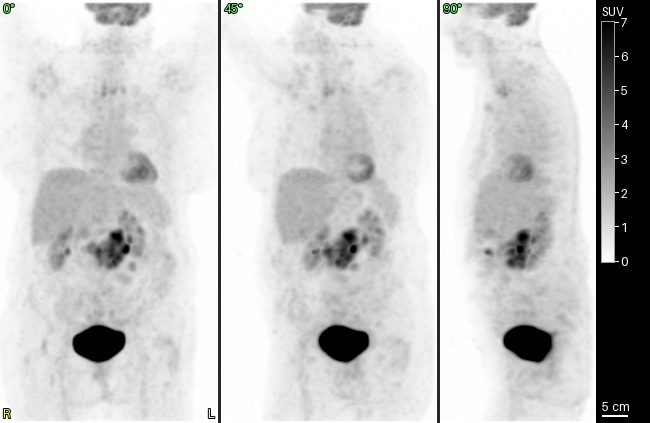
Whole-body FDG PET MIP from 3 directions, grey scale SUV 0 to 7.
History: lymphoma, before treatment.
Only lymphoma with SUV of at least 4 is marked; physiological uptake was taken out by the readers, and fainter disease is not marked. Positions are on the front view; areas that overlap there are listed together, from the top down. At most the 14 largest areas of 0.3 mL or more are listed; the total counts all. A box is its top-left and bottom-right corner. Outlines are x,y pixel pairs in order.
1. Outline [118,229,110,233,110,240,103,249,96,247,94,249,100,266,101,266,102,254,103,253,106,256,108,262,106,267,108,269,116,267,125,255,130,253,130,245,124,242,122,229]: at the level of the abdomen, mainly on the left, crossing the midline, 55 mL, SUVmax 8.2.
Total metabolic tumour volume: 55 mL. SUVmax 8.2. All outlined disease lies below the diaphragm.
Tissue diagnosis: follicular lymphoma.